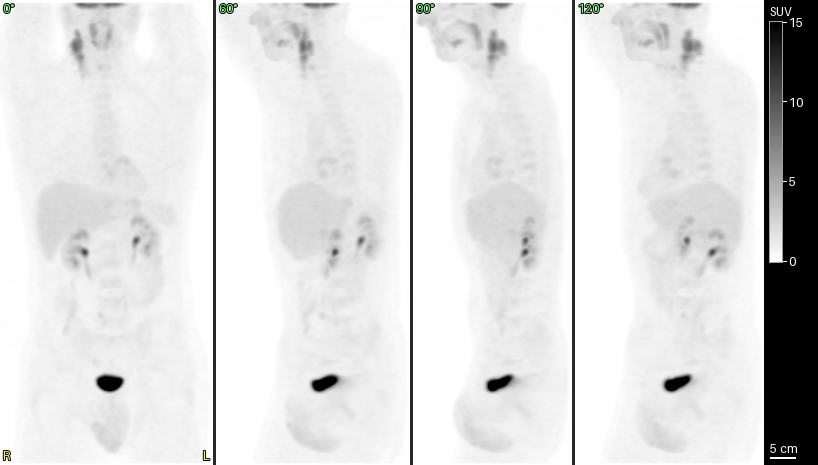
Whole-body FDG PET MIP from 4 directions, grey scale SUV 0 to 15.
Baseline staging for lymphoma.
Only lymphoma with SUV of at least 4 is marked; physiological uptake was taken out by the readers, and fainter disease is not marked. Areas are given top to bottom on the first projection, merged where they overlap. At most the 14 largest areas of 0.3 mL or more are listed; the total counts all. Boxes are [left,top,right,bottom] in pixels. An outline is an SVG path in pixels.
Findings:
At the level of the neck, on the right: 19 mL, SUVmax 9.2, outline M74 31L76 36L70 43V49L72 50V55L82 65L84 61L82 48L84 47V41L80 36V31Z.
Impression: Total metabolic tumour volume (TMTV) 19 mL; SUVmax 9.2. The outlined tumour is all above the diaphragm.
Tissue diagnosis: Hodgkin lymphoma.